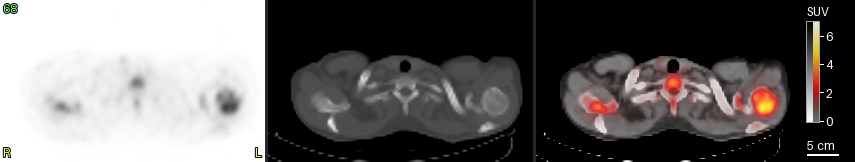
PET/CT with FDG, axial slices, top to bottom.
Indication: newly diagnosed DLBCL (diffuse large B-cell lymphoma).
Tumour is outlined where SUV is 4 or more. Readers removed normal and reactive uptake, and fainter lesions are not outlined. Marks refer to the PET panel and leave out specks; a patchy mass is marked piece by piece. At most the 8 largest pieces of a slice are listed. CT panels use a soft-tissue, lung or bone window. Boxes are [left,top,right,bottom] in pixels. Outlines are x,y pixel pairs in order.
Slice 68, lower neck and thoracic inlet: tumour in bone, on the left, box [222,100,238,112], SUVmax 5.3.
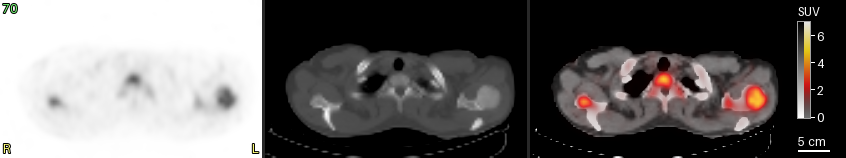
Slice 70, lower neck and thoracic inlet:
- In bone, near the midline, box [130,78,137,83], SUVmax 4.6
- In bone, on the left, box [220,93,232,105], SUVmax 4.4
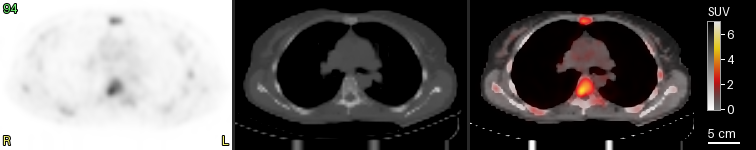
Slice 94, chest: tumour in bone, near the midline, box [110,87,117,94], SUVmax 4.9.
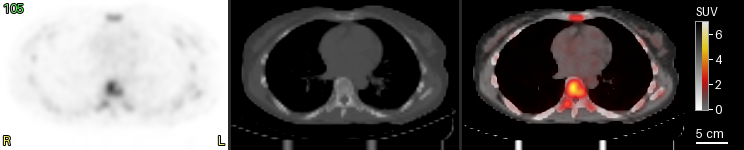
Slice 105, chest: tumour in bone, near the midline, box [108,82,115,92], SUVmax 5.3.
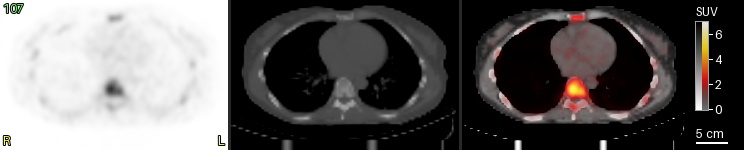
Slice 107, chest: tumour in bone, near the midline, box [108,85,120,95], SUVmax 5.6.
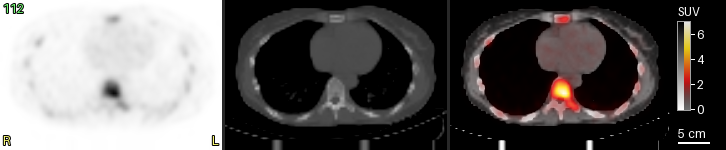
Slice 112, chest: tumour in bone, near the midline, box [105,85,120,97], SUVmax 6.8.
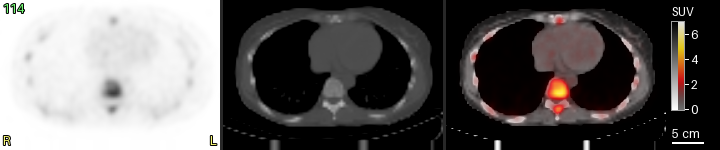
Slice 114, chest: tumour in bone, near the midline, box [107,87,120,97], SUVmax 5.4.
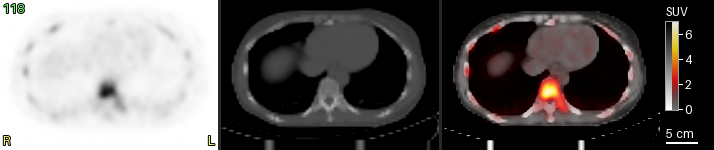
Slice 118, chest: tumour in bone, near the midline, box [100,85,115,97], SUVmax 6.6.
On these slices: tumour from the thoracic inlet to the chest, in bone, SUVmax 6.8.